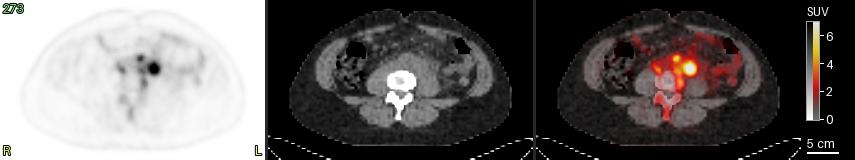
Axial 18F-FDG PET/CT slices; each shows PET in inverted grey, CT and fused PET/CT.
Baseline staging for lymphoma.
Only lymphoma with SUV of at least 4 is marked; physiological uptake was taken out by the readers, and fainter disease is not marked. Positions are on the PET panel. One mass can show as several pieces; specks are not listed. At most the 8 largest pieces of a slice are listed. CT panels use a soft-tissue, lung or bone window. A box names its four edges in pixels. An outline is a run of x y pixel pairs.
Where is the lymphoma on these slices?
Slice 273, abdomen: tumour on the left, box left=138, top=56, right=143, bottom=61, SUVmax 5.7; on the left, box left=140, top=69, right=145, bottom=74, SUVmax 4.4; on the left, box left=145, top=61, right=161, bottom=76, SUVmax 9.0.
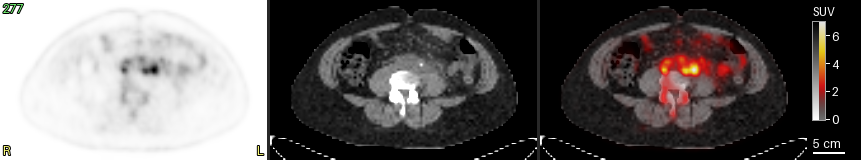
Slice 277, abdomen: tumour on the left, box left=142, top=66, right=158, bottom=74, SUVmax 7.8.
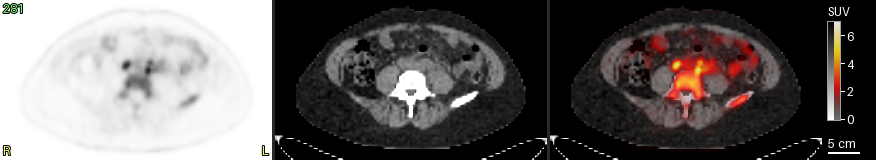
Slice 281, abdomen: tumour on the right, box left=122, top=61, right=130, bottom=69, SUVmax 6.0; on the left, box left=145, top=61, right=153, bottom=74, SUVmax 6.6.
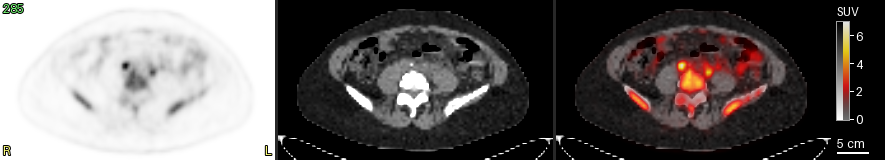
Slice 285, pelvis: tumour on the right, box left=122, top=63, right=130, bottom=69, SUVmax 7.2; on the left, box left=150, top=71, right=155, bottom=74, SUVmax 5.2.
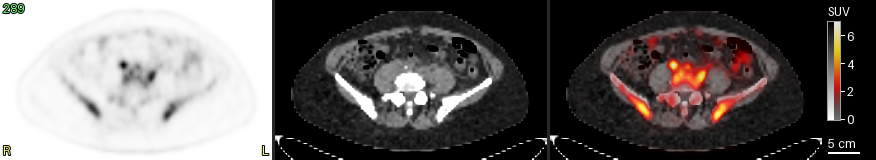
Slice 289, pelvis: tumour on the right, box left=120, top=61, right=127, bottom=69, SUVmax 7.6; on the left, box left=147, top=71, right=155, bottom=81, SUVmax 6.5.
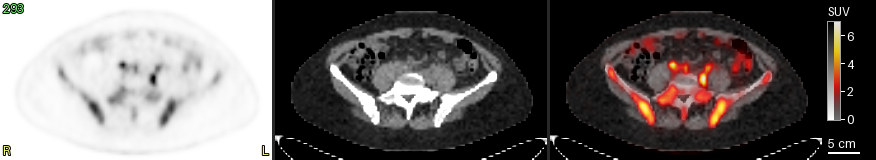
Slice 293, pelvis: tumour on the right, box left=120, top=63, right=125, bottom=68, SUVmax 6.9; on the left, box left=150, top=74, right=155, bottom=84, SUVmax 8.3.
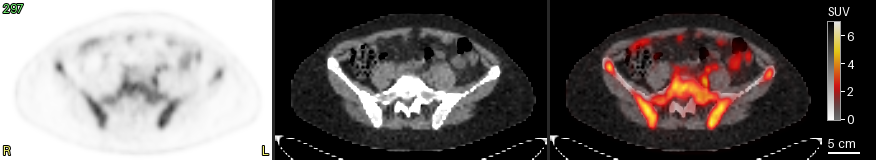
Slice 297, pelvis: tumour on the left, box left=153, top=79, right=158, bottom=84, SUVmax 4.5.
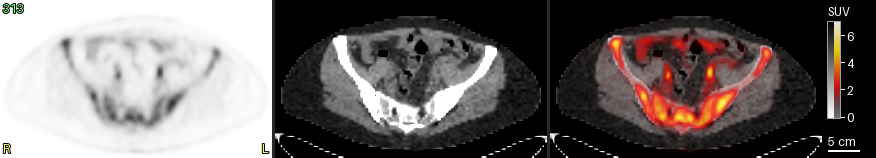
Slice 313, pelvis: tumour on the left, box left=158, top=69, right=163, bottom=76, SUVmax 5.4.
On these slices: tumour from the abdomen to the pelvis, on both sides, SUVmax 9.0.
Tissue diagnosis: follicular lymphoma.